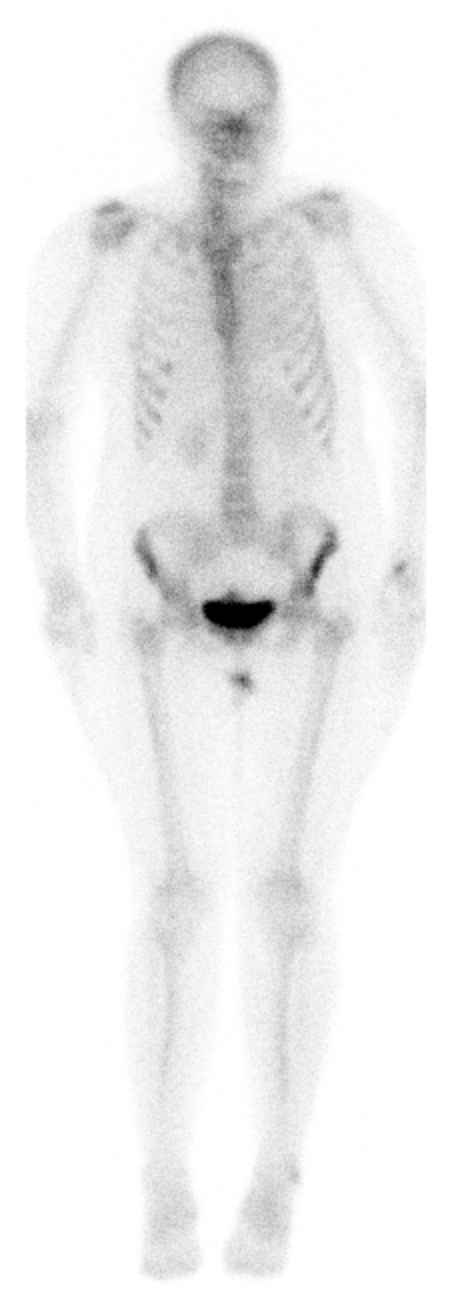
Anterior view.
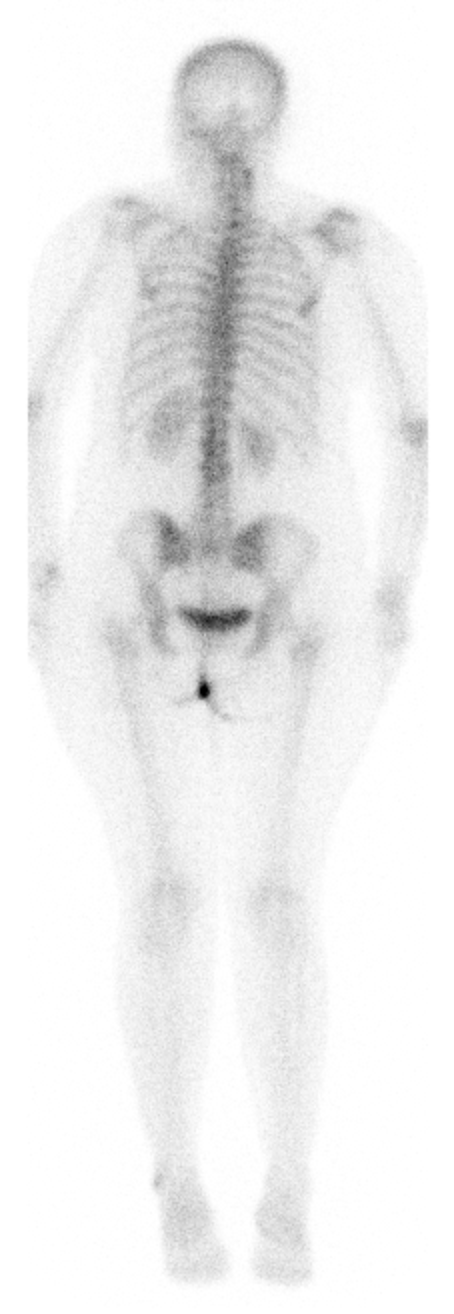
Posterior view.
Whole-body bone scintigraphy with Tc-99m MDP.
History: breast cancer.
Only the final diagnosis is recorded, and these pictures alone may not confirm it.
{"views": ["anterior", "posterior"], "diagnosis": "no bone metastases"}